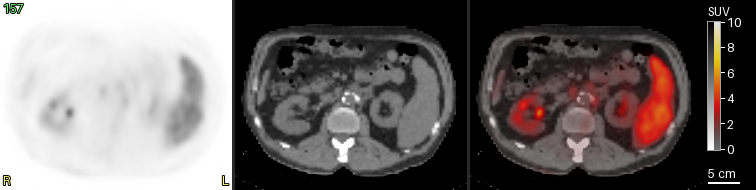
Axial 18F-FDG PET/CT slices; each shows PET in inverted grey, CT and fused PET/CT.
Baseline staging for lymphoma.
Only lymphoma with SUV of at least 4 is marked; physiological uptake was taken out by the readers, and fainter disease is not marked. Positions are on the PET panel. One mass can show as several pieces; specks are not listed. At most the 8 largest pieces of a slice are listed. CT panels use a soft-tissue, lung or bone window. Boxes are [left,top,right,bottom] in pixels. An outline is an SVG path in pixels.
Slice 157, abdomen:
- In the spleen, outline M192 98L188 105L182 103L181 122L175 115L172 132L176 135L186 125L188 127L194 125L200 119V111L193 98Z, SUVmax 5.1
- On the left, outline M183 60L182 67L187 74V92L194 95L200 89L197 70L187 60Z, SUVmax 4.9
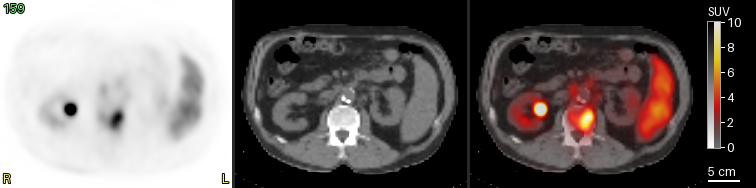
Slice 159, abdomen:
- In bone, near the midline, box [105,108,125,130], SUVmax 10.1
- On the left, outline M187 64L190 71L185 78V90L190 95V98L180 103V116L172 124V130H179L200 114L195 96L200 94V76L188 64Z, SUVmax 5.8
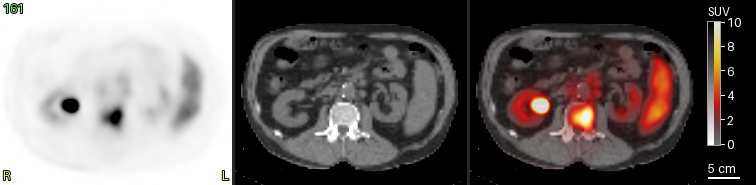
Slice 161, abdomen:
- In bone, near the midline, outline M115 105L111 110H105L102 113V122L119 130L122 127V119L125 113L119 105Z, SUVmax 13.4
- On the left, outline M190 65V70L185 75L187 99L180 105V110L177 113L178 123H186L197 112L195 96L200 89V81L197 78V70Z, SUVmax 6.1
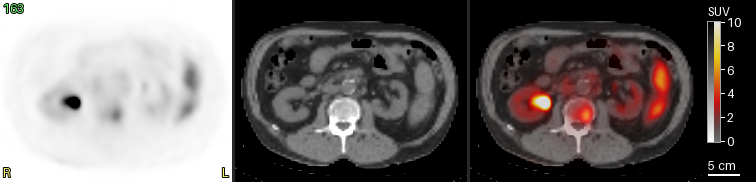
Slice 163, abdomen:
- In bone, near the midline, box [112,110,120,120], SUVmax 5.5
- On the left, box [182,102,192,115], SUVmax 5.1
- On the left, box [185,67,197,90], SUVmax 5.8
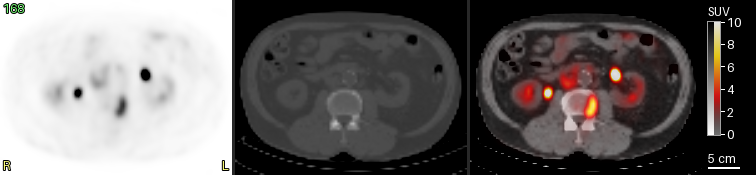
Slice 168, abdomen: tumour in bone, on the left, box [115,97,127,118], SUVmax 8.1.
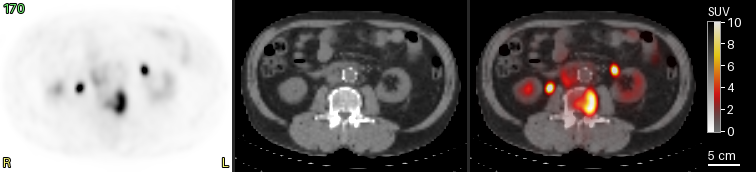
Slice 170, abdomen: tumour on the left, box [107,90,127,115], SUVmax 10.6.
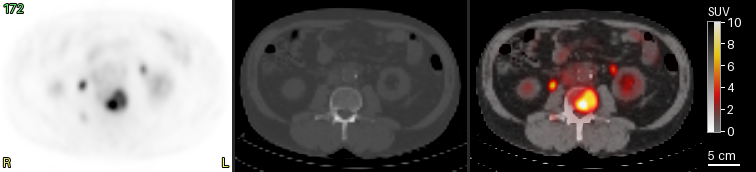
Slice 172, abdomen: tumour in bone, near the midline, outline M115 90L105 100V107L110 112L124 110L127 107V95L122 90Z, SUVmax 11.9.
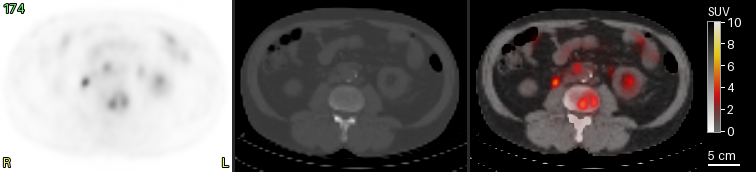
Slice 174, abdomen: tumour in bone, near the midline, box [110,102,115,107], SUVmax 4.5.
On these slices: tumour at the level of the abdomen, partly in bone and the spleen, SUVmax 13.4.
Tissue diagnosis: DLBCL (diffuse large B-cell lymphoma).